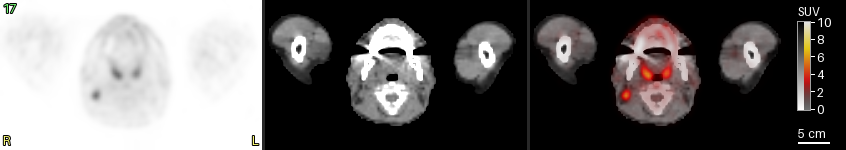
Axial 18F-FDG PET/CT slices; each shows PET in inverted grey, CT and fused PET/CT.
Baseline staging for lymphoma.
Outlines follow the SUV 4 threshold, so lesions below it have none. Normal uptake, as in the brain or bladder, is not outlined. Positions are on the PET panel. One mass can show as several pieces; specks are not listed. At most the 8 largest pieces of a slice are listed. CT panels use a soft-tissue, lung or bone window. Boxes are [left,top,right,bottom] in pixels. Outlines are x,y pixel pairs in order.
Slice 17, neck: tumour on the right, box [93,92,100,99], SUVmax 5.6.
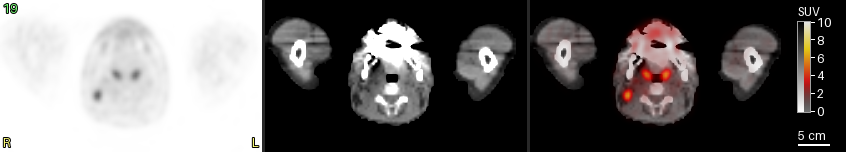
Slice 19, neck: tumour on the right, box [95,92,100,100], SUVmax 5.9.
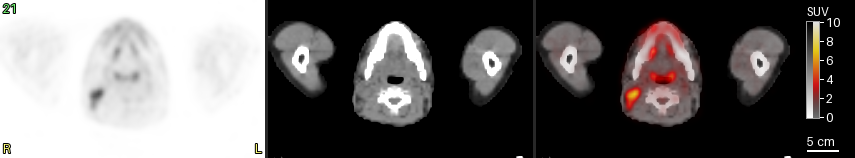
Slice 21, neck: tumour on the right, box [90,90,103,105], SUVmax 7.1.
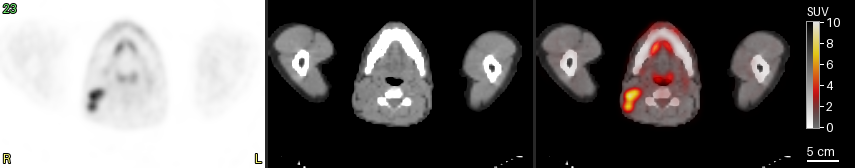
Slice 23, neck: tumour on the right, outline [98,88,90,93,88,110,95,110,98,107,98,101,105,95,104,90], SUVmax 8.9.
These slices show tumour at the level of the neck, on the right; the highest SUV on them is 8.9.
Histology: Hodgkin lymphoma.